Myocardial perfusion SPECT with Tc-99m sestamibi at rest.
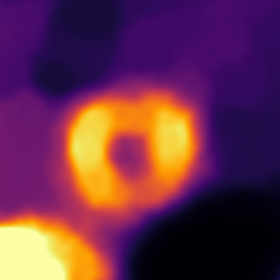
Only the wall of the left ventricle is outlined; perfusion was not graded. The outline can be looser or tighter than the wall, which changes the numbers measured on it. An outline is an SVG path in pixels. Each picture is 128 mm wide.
On short-axis slices the anterior wall is at the top and the septum on the left; the apex points right on the vertical and up on the horizontal long axis.
Apical short-axis slice.
Wall outline M143 89L168 92L196 109L201 147L185 186L155 206L140 207L120 218L103 207L76 205L72 192L61 182L65 113L103 94L113 96Z; cavity M133 140L139 147L141 167L129 171L124 159Z.
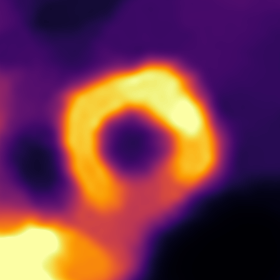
Mid-ventricular short-axis slice.
Wall outline M147 59L165 62L198 77L206 113L219 128L216 169L195 190L165 209L152 211L142 221L93 218L72 195L58 114L65 95L77 85L114 67L127 68Z; cavity M127 114L151 121L168 139L167 152L143 181L112 171L106 154L107 124Z.
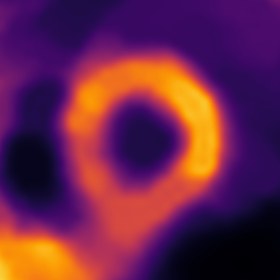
Short axis, basal third.
Wall outline M140 50L169 52L192 69L209 89L224 117L222 163L200 192L167 213L155 228L113 230L96 219L92 199L80 189L67 110L74 98V84L85 69Z; cavity M136 96L145 97L170 115L186 138L171 164V172L152 185L118 184L97 154L101 125L112 108Z.
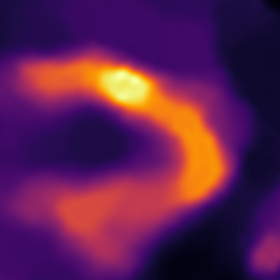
Vertical long-axis slice.
Wall outline M81 51L136 65L163 78L170 89L203 104L226 163L224 180L210 197L168 208L157 219L140 224L114 221L80 232H72L61 224L54 200L59 193L110 179L124 183L142 180L157 185L178 166L172 139L148 117L131 116L88 95L41 96L24 81L29 66Z.
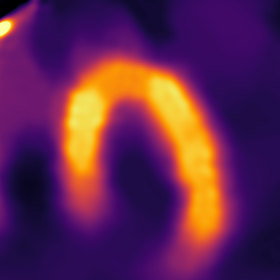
Horizontal long axis.
Wall outline M115 52L148 61L158 70L180 74L206 112L208 129L218 145L222 196L227 210L222 236L200 252L194 250L180 227L186 191L172 169L173 156L138 105H129L109 122L94 207L83 211L63 182V152L57 139L64 98L76 78Z.
Volume of the experts' 3D outline of the wall: 231 mL.